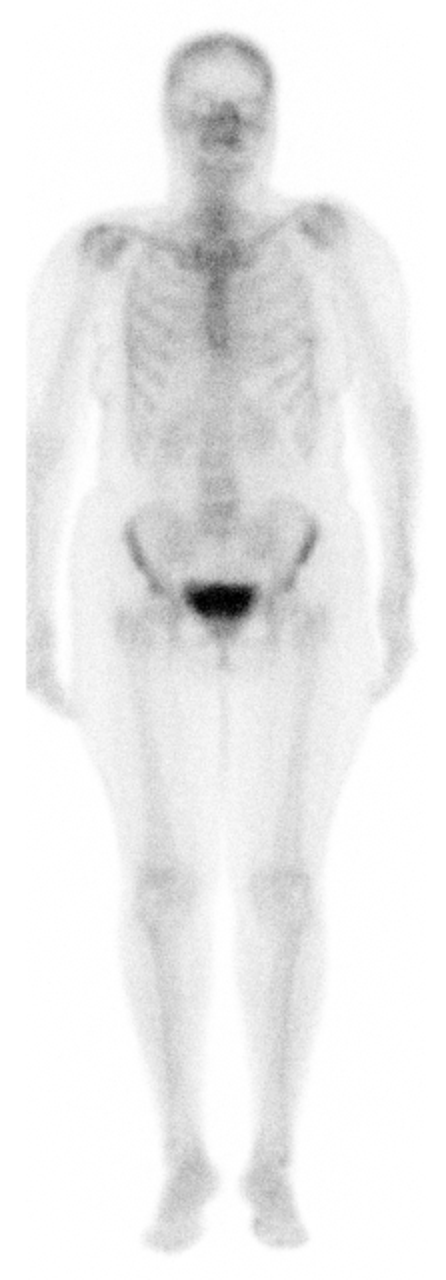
Anterior.
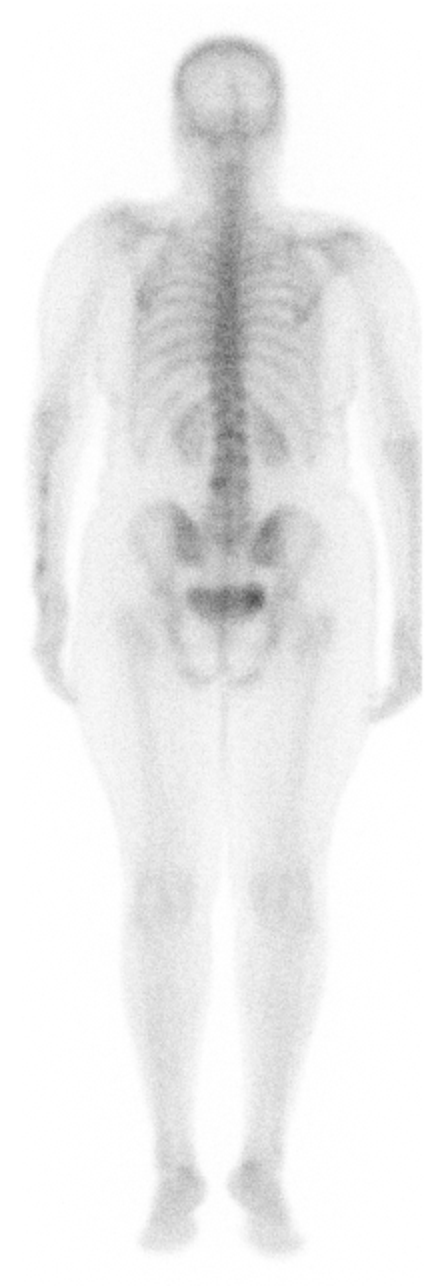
Posterior.
Whole-body bone scintigraphy with Tc-99m MDP.
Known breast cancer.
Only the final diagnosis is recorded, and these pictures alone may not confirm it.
Diagnosis: no bone metastases.